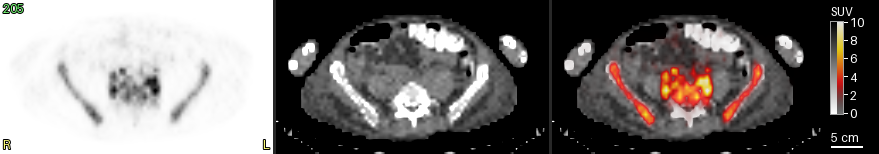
PET/CT with FDG, axial slices, top to bottom.
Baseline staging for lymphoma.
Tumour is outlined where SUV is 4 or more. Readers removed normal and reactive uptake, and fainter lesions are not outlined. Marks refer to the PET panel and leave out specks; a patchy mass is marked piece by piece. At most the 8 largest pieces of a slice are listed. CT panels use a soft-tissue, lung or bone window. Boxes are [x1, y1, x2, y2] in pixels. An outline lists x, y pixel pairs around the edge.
Slice 205, pelvis: tumour on both sides of the midline, outline [121, 68, 119, 74, 125, 75, 126, 78, 122, 82, 115, 72, 109, 76, 109, 95, 114, 99, 120, 89, 126, 91, 123, 93, 124, 103, 135, 96, 146, 102, 145, 89, 150, 91, 151, 96, 160, 95, 156, 75, 148, 75, 141, 86, 134, 82, 131, 85, 126, 80, 129, 77, 126, 69], SUVmax 11.4.
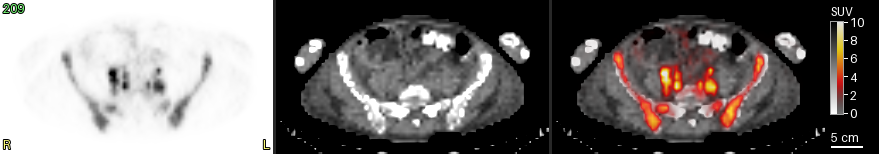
Slice 209, pelvis:
- On the right, box [109, 68, 119, 96], SUVmax 12.3
- On the right, box [123, 72, 130, 89], SUVmax 9.9
- On the left, box [147, 82, 150, 89], SUVmax 6.7
- On the left, box [154, 79, 164, 92], SUVmax 8.5
- On the left, box [157, 69, 160, 75], SUVmax 8.3
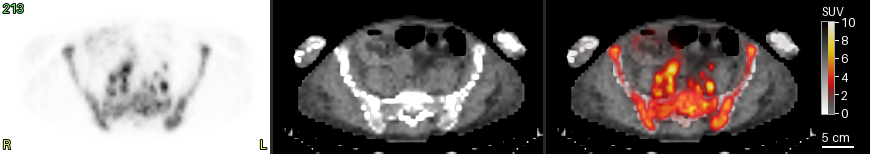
Slice 213, pelvis:
- On the right, box [106, 89, 116, 96], SUVmax 6.4
- On the right, outline [124, 62, 115, 75, 109, 77, 109, 84, 115, 86, 118, 79, 121, 79, 123, 84, 120, 92, 124, 96, 130, 91, 126, 78, 133, 71, 133, 62], SUVmax 9.6
- On the left, box [150, 86, 157, 96], SUVmax 6.6
- On the left, box [161, 82, 167, 92], SUVmax 9.4
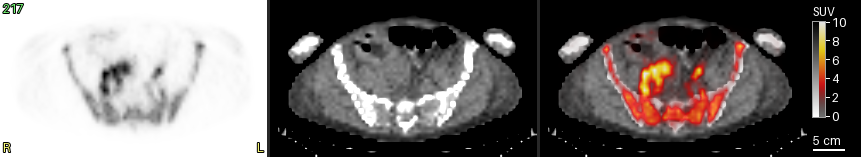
Slice 217, pelvis:
- On the right, outline [118, 61, 103, 69, 99, 91, 104, 99, 110, 94, 111, 79, 116, 83, 118, 92, 119, 93, 123, 77, 130, 74, 130, 62], SUVmax 10.5
- On the left, box [154, 68, 161, 78], SUVmax 8.7
- On the left, box [161, 89, 164, 96], SUVmax 5.8
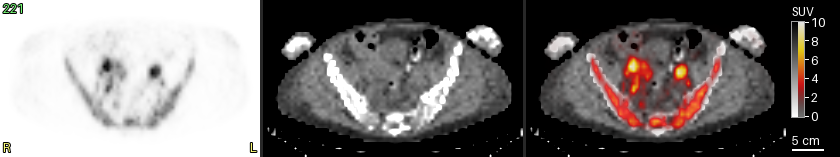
Slice 221, pelvis:
- On the right, outline [104, 57, 99, 76, 100, 76, 120, 67, 119, 61, 114, 65], SUVmax 9.7
- On the right, box [106, 75, 113, 92], SUVmax 7.2
- On the right, box [120, 72, 127, 78], SUVmax 4.9
- On the left, box [151, 65, 161, 79], SUVmax 9.5
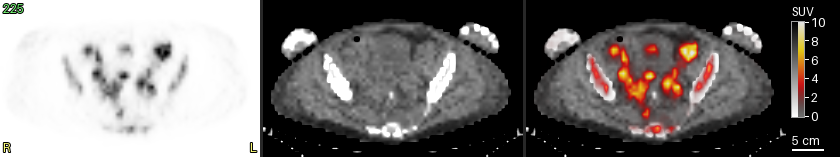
Slice 225, pelvis:
- On the right, box [86, 48, 92, 55], SUVmax 7.6
- On the right, outline [97, 68, 92, 77, 100, 85, 106, 86, 103, 95, 116, 102, 123, 86, 119, 82, 107, 85, 103, 70], SUVmax 9.2
- On the right, box [96, 51, 103, 65], SUVmax 7.8
- Near the midline, box [120, 72, 130, 79], SUVmax 9.6
- On the left, outline [148, 67, 146, 78, 136, 79, 136, 89, 145, 86, 154, 97, 154, 96, 154, 86, 148, 80, 152, 77, 149, 66], SUVmax 9.5
- On the left, box [154, 44, 171, 61], SUVmax 11.7
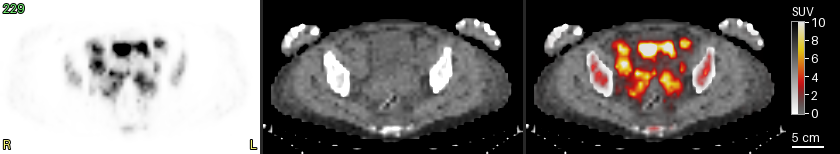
Slice 229, pelvis:
- On the right, outline [93, 41, 89, 68, 93, 75, 102, 75, 106, 71, 103, 46], SUVmax 12.0
- On the right, outline [110, 69, 109, 77, 116, 81, 103, 90, 104, 96, 112, 96, 130, 74, 130, 69, 115, 72], SUVmax 11.8
- On the left, box [133, 72, 154, 92], SUVmax 9.4
- On the left, box [154, 38, 164, 48], SUVmax 9.0
On these slices: tumour at the level of the pelvis, on both sides, SUVmax 12.3.
Tissue diagnosis: DLBCL (diffuse large B-cell lymphoma).